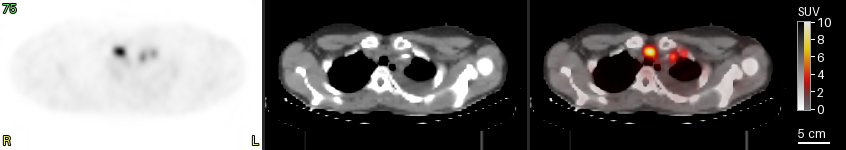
PET/CT with FDG, axial slices, top to bottom.
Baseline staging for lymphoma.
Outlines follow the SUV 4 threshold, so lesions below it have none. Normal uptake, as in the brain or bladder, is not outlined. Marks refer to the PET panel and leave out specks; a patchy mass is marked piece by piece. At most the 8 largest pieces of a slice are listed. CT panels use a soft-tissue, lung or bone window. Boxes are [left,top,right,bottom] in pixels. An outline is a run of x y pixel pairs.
Slice 75, chest: tumour near the midline, box [115,47,125,57], SUVmax 9.9.
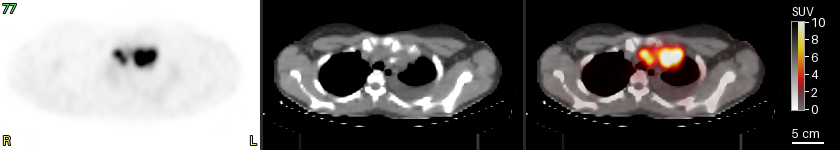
Slice 77, chest: tumour in the mediastinum, mainly on the left, crossing the midline, outline 136 47 126 52 118 48 112 51 112 56 121 65 127 65 131 58 136 68 151 68 158 59 158 51 154 47, SUVmax 16.4.
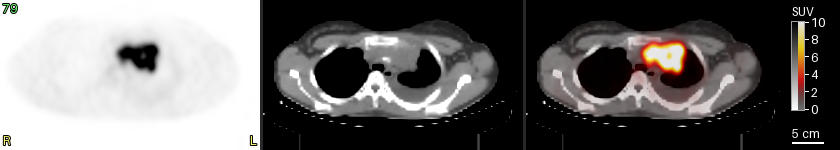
Slice 79, chest: tumour in the mediastinum, on the left, outline 144 42 141 45 119 47 117 59 120 64 131 63 136 70 154 73 158 69 160 48 154 42, SUVmax 14.9.
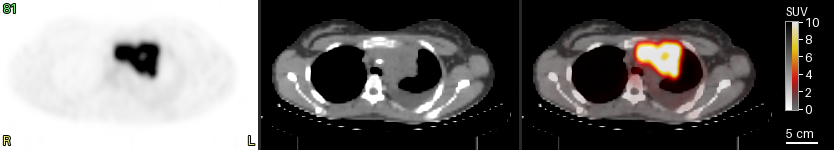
Slice 81, chest: tumour in the mediastinum, mainly on the left, crossing the midline, outline 144 40 136 45 118 43 113 48 113 57 119 63 126 63 138 75 155 78 158 75 160 45 147 43, SUVmax 14.4.
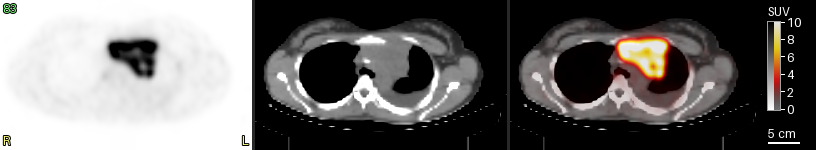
Slice 83, chest: tumour in the mediastinum, mainly on the left, crossing the midline, outline 132 38 131 40 110 40 107 44 107 52 116 63 123 63 138 78 151 78 155 74 155 56 160 46 156 40, SUVmax 14.6.
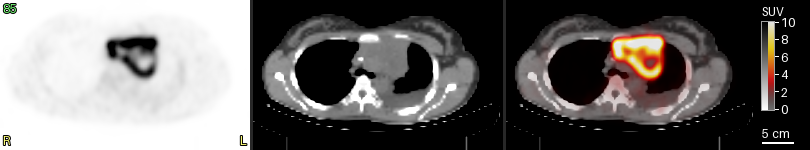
Slice 85, chest: tumour in the mediastinum, mainly on the left, crossing the midline, outline 134 36 154 36 158 40 158 48 154 52 154 62 158 66 152 78 136 78 118 60 110 60 108 56 106 44 110 38 130 38, SUVmax 14.7.
On these slices: tumour at the level of the chest, in the mediastinum, SUVmax 16.4.
Tissue diagnosis: diffuse large B-cell lymphoma.